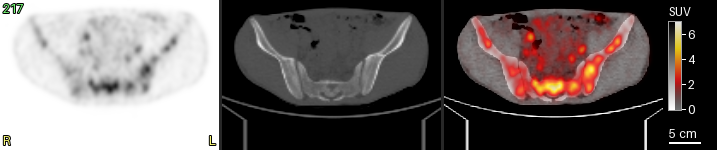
PET/CT with FDG, axial slices, top to bottom.
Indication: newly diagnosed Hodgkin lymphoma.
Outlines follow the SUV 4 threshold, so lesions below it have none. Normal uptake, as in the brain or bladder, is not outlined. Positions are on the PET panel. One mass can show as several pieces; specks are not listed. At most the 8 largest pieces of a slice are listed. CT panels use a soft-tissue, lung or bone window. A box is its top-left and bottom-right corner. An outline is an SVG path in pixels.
Slice 217, pelvis:
- In bone, near the midline, outline M89 82V85L96 92L100 89H102L106 90L111 94L114 90H118V82L106 84L104 82L100 85H95Z, SUVmax 6.4
- In bone, on the left, box (127, 84), (132, 89), SUVmax 4.6
- In bone, on the left, box (142, 65), (151, 75), SUVmax 5.6
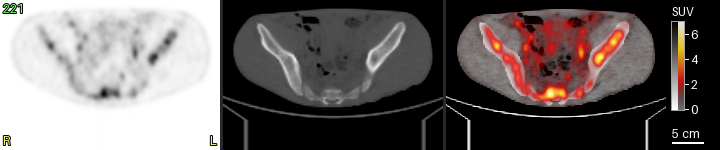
Slice 221, pelvis:
- In bone, near the midline, box (99, 89), (119, 97), SUVmax 6.8
- On the left, box (133, 49), (136, 56), SUVmax 4.7
- In bone, on the left, box (150, 55), (157, 63), SUVmax 6.1
- In bone, on the left, box (165, 39), (171, 44), SUVmax 5.4
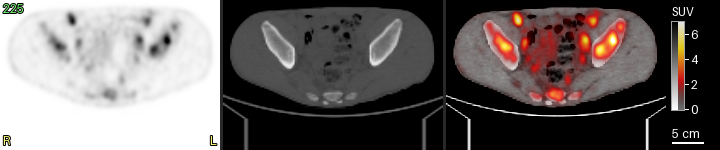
Slice 225, pelvis:
- In bone, on the right, box (55, 41), (65, 50), SUVmax 5.7
- On the right, box (68, 15), (75, 24), SUVmax 6.6
- On the left, box (136, 36), (142, 45), SUVmax 5.5
- In bone, on the left, box (150, 45), (159, 55), SUVmax 5.9
- In bone, on the left, box (162, 34), (171, 46), SUVmax 7.7
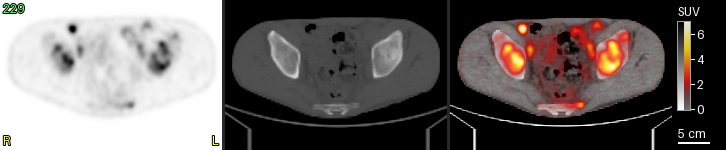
Slice 229, pelvis:
- In bone, on the right, box (55, 46), (61, 51), SUVmax 5.3
- In bone, on the right, box (61, 53), (73, 68), SUVmax 6.6
- On the right, box (68, 26), (77, 33), SUVmax 8.8
- In bone, on the left, outline M152 55V60L154 61L151 67L156 72H162L169 67V60L165 63H162L155 55Z, SUVmax 6.7
- In bone, on the left, box (159, 41), (169, 56), SUVmax 5.9
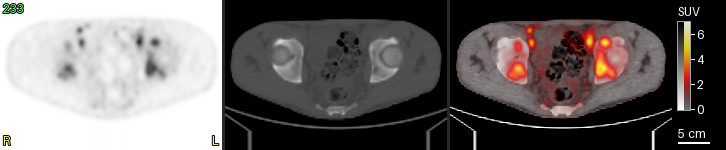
Slice 233, pelvis:
- In bone, on the right, box (67, 67), (72, 70), SUVmax 4.5
- On the left, box (137, 36), (142, 45), SUVmax 6.1
- In bone, on the left, box (147, 60), (157, 75), SUVmax 5.2
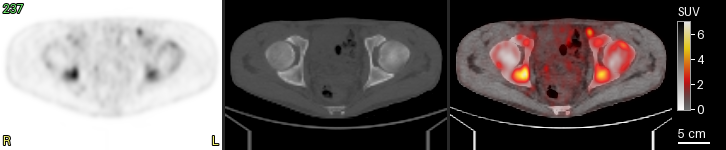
Slice 237, pelvis:
- In bone, on the right, box (67, 69), (79, 79), SUVmax 6.5
- In bone, on the left, box (149, 72), (155, 79), SUVmax 4.9
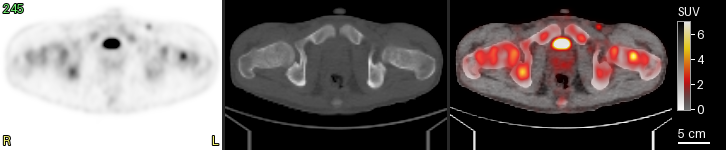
Slice 245, pelvis: tumour in bone, on the left, box (181, 53), (186, 60), SUVmax 6.1.
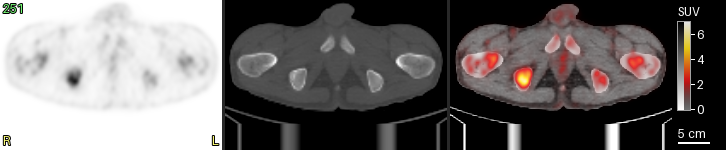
Slice 251, pelvis: tumour in bone, on the right, box (68, 74), (79, 86), SUVmax 6.3.
On these slices: tumour at the level of the pelvis, mostly in bone, on both sides, SUVmax 8.8.